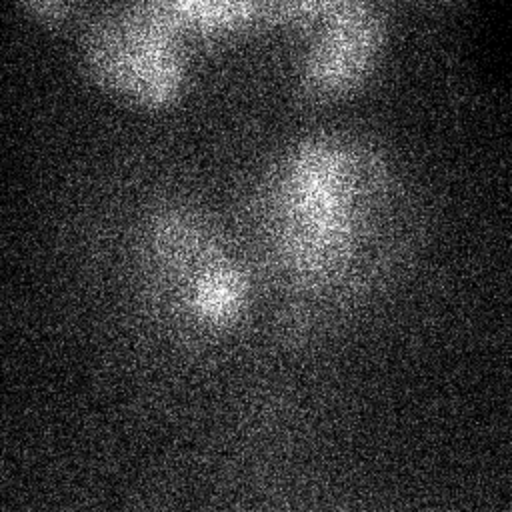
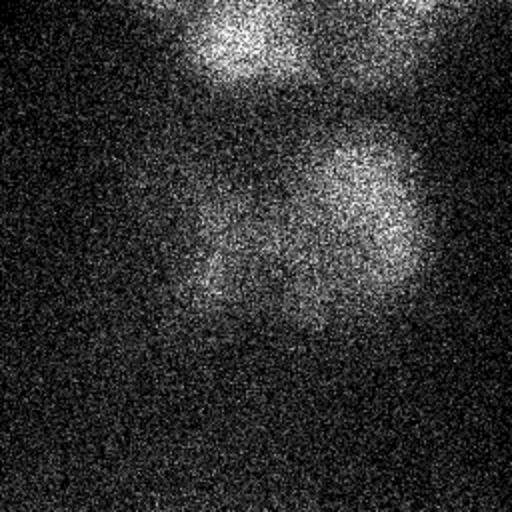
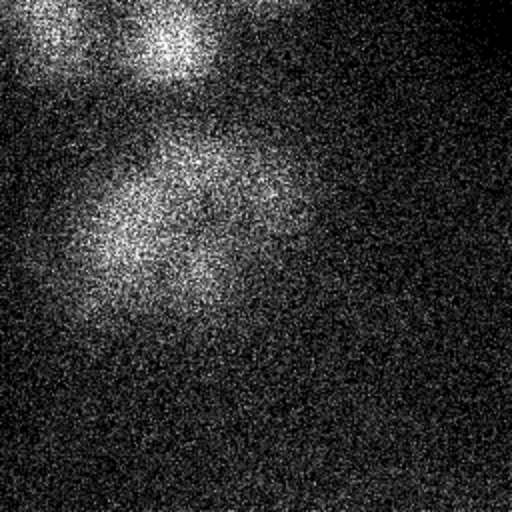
Tc-99m pertechnetate thyroid scan.
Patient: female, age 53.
Anterior, right anterior oblique and left anterior oblique views.
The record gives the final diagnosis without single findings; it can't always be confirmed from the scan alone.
Conclusion: multinodular goiter.